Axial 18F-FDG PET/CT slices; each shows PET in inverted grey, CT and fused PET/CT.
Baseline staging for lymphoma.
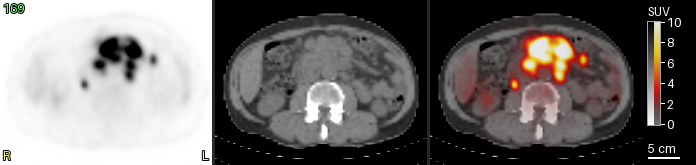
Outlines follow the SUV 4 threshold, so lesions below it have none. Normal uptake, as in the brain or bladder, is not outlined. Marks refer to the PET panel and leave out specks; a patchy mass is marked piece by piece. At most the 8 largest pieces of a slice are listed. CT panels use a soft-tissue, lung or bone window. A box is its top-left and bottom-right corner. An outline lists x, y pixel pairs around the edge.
Slice 169, abdomen:
- Mainly on the left, crossing the midline, outline [113, 35, 97, 41, 97, 56, 92, 61, 92, 67, 104, 75, 109, 65, 121, 65, 125, 80, 131, 83, 135, 79, 137, 62, 145, 57, 145, 51, 135, 38], SUVmax 17.7
- On the left, box (150, 55), (157, 65), SUVmax 8.0
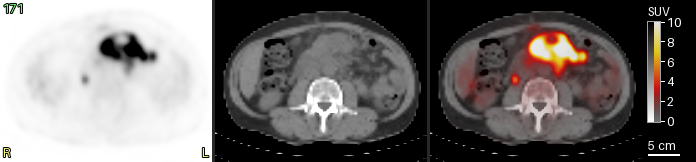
Slice 171, abdomen: tumour mainly on the left, crossing the midline, outline [126, 31, 126, 42, 118, 42, 117, 35, 108, 35, 100, 43, 97, 51, 105, 60, 120, 62, 125, 67, 125, 72, 129, 72, 139, 60, 154, 62, 157, 59, 156, 52, 148, 52, 142, 46, 137, 35], SUVmax 17.1.
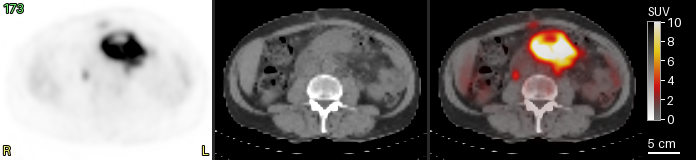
Slice 173, abdomen: tumour mainly on the left, crossing the midline, outline [111, 32, 100, 40, 100, 52, 108, 60, 121, 63, 125, 67, 126, 73, 133, 68, 140, 67, 147, 57, 147, 48, 135, 36, 135, 33, 121, 32, 120, 35, 124, 38, 119, 40, 117, 33], SUVmax 17.3.
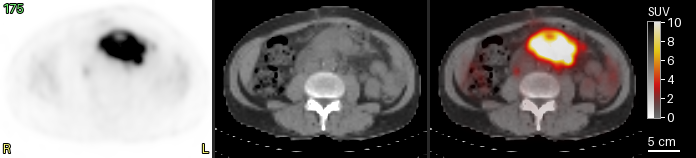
Slice 175, abdomen: tumour mainly on the left, crossing the midline, outline [110, 30, 97, 41, 97, 49, 101, 53, 125, 65, 142, 65, 145, 62, 147, 43, 142, 38, 129, 30], SUVmax 16.9.
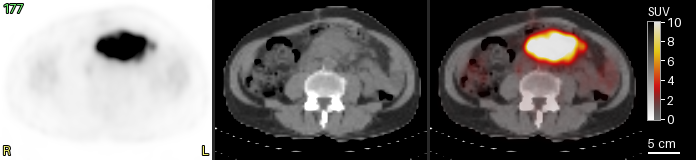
Slice 177, abdomen: tumour mainly on the left, crossing the midline, outline [118, 30, 97, 38, 95, 52, 105, 60, 116, 60, 118, 63, 141, 63, 149, 50, 154, 50, 157, 46, 144, 35, 129, 30], SUVmax 17.2.
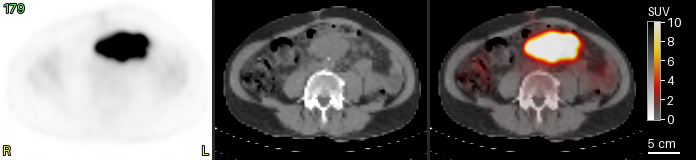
Slice 179, abdomen: tumour mainly on the left, crossing the midline, outline [118, 30, 111, 35, 101, 37, 95, 43, 95, 55, 105, 60, 113, 60, 120, 65, 131, 60, 144, 60, 152, 47, 150, 38, 143, 32], SUVmax 19.6.
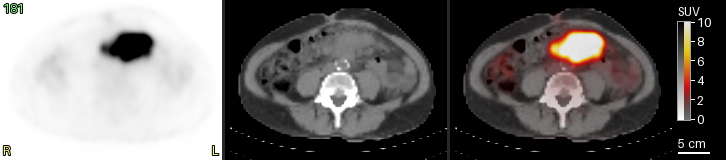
Slice 181, abdomen: tumour mainly on the left, crossing the midline, outline [126, 30, 118, 32, 109, 42, 102, 43, 100, 52, 106, 58, 118, 60, 125, 65, 139, 60, 147, 60, 155, 49, 152, 35, 146, 32, 128, 32], SUVmax 18.2.
These slices show tumour at the level of the abdomen; the highest SUV on them is 19.6.
Tissue diagnosis: DLBCL (diffuse large B-cell lymphoma).